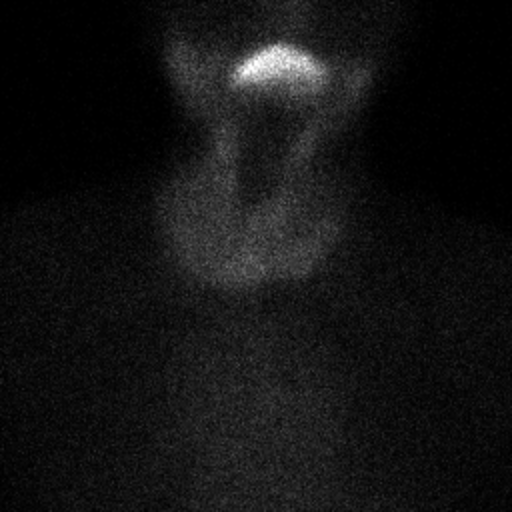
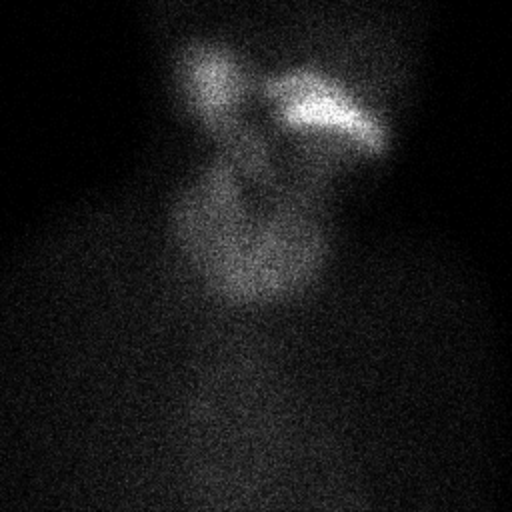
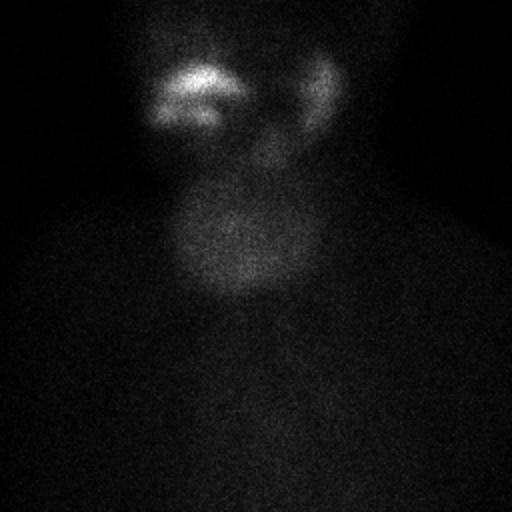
Planar thyroid scintigraphy, 99mTc-pertechnetate.
Anterior, right anterior oblique and left anterior oblique views.
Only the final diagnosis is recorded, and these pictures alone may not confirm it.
Nuclear physician's diagnosis: multinodular goiter.